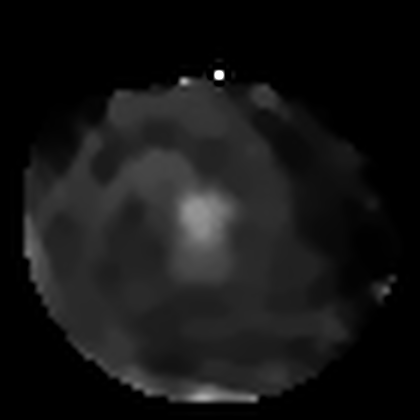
Myocardial perfusion SPECT with Tc-99m sestamibi at rest.
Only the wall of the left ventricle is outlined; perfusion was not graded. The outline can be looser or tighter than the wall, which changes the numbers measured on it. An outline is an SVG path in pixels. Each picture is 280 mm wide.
The front of the chest is at the top and the patient's left on the right.
Transaxial slice 1 of 7, from the top down, 12 mm apart.
Wall outline M189 198H212L221 207V224L213 238L195 239L186 230L180 207Z.
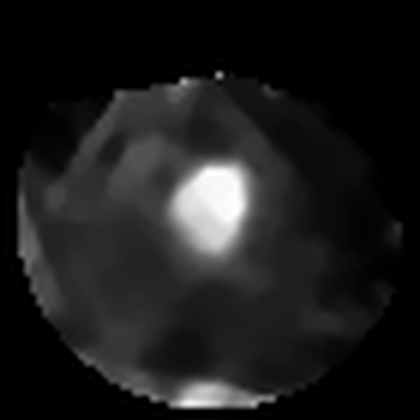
Slice 2.
Wall outline M201 162H236L251 177V212L245 219V230L224 257H207L192 249L168 218V201L174 189Z.
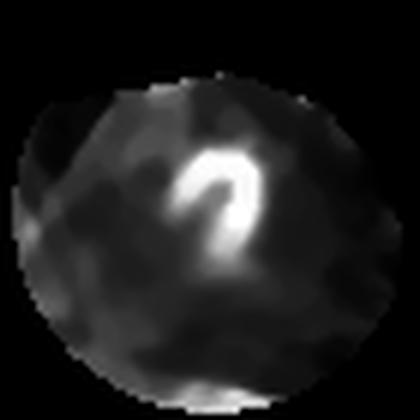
Slice 3.
Wall outline M207 144H247L263 165V218L245 243V254L230 269H219L204 254L209 212L189 209L177 215L168 206L174 171L192 152Z.
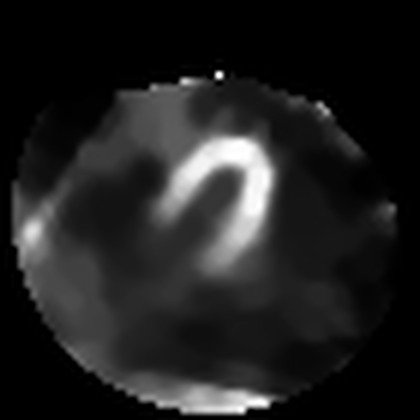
Slice 4.
Wall outline M213 132H224L231 138H254L275 171V188L269 195L263 230L256 243L246 247L224 269L210 267L204 255L216 242L240 194V177L233 169L225 167L210 175L201 191L176 215L162 211V195L174 165L198 140Z.
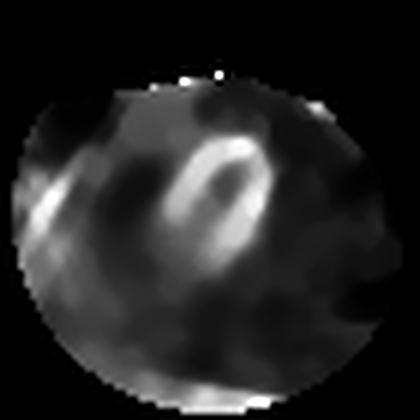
Slice 5.
Wall outline M219 132H248L261 144L263 158L269 165V200L263 207L255 239L239 255L213 269L198 254V243L204 236L205 223L234 200L240 188L239 170L225 167L211 180L209 194L197 207V218L188 227L168 225L162 218V201L194 144Z.
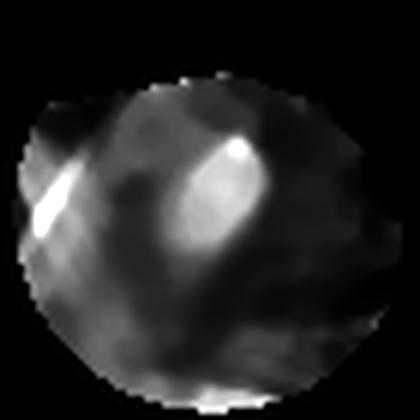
Slice 6.
Wall outline M231 132L239 134L257 153L263 165V194L255 209L215 249L183 251L168 236V195L182 174L216 140Z.
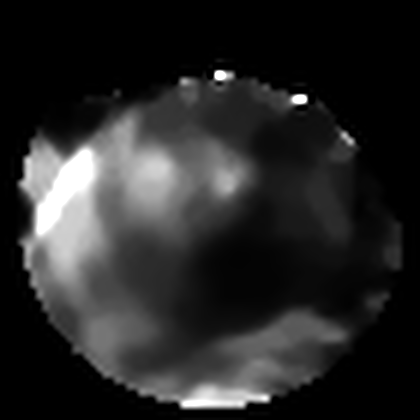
Slice 7.
Wall outline M213 156H236L245 165V176L229 197L212 196L204 182V165Z.
Volume of the experts' 3D outline of the wall: 225 mL.